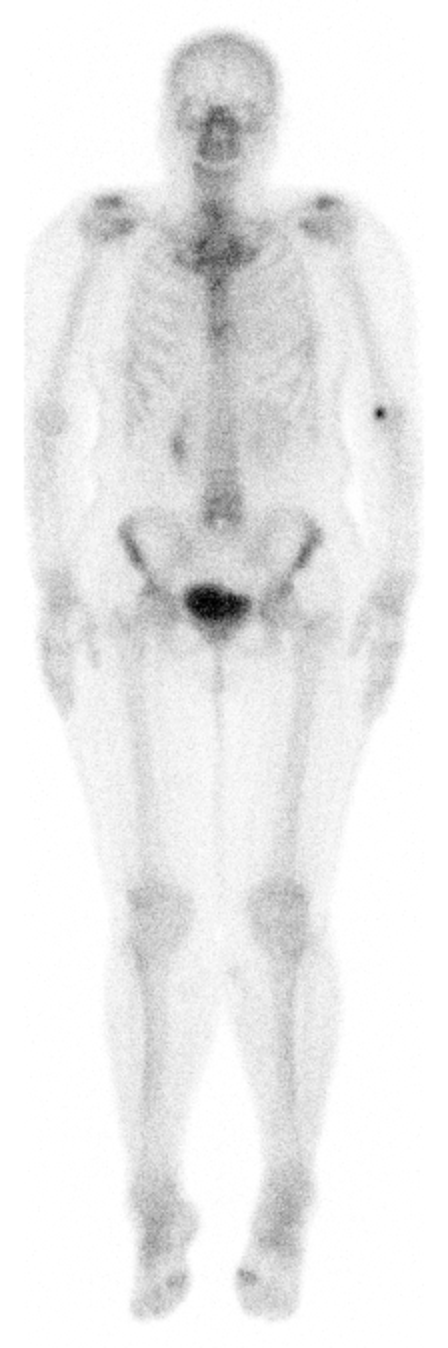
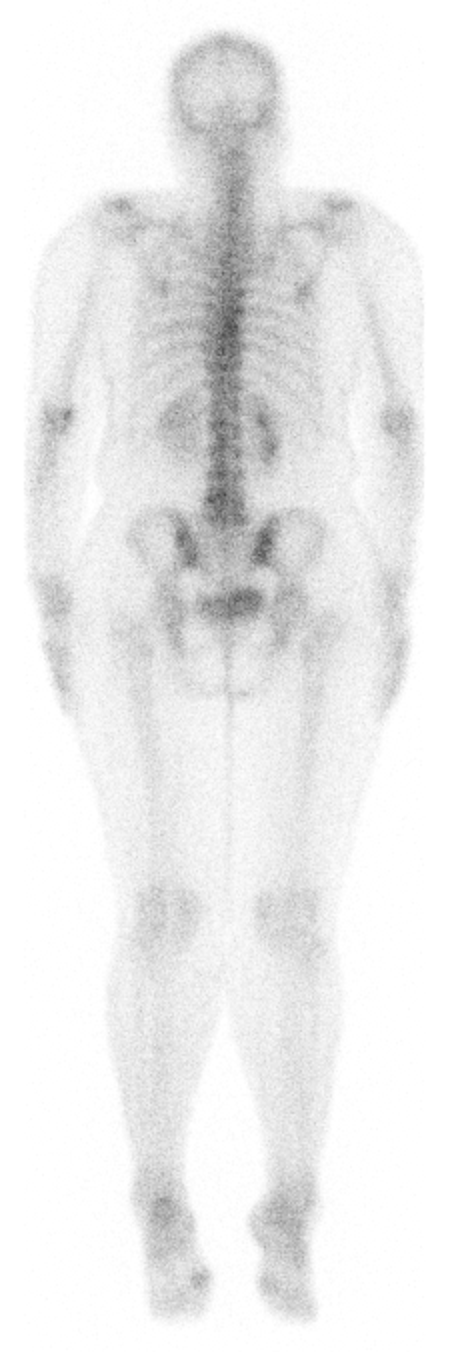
Planar whole-body bone scan, 99mTc-MDP.
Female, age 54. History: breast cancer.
Anterior and posterior views.
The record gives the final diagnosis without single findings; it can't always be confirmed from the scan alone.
Nuclear physician's diagnosis: no bone metastases.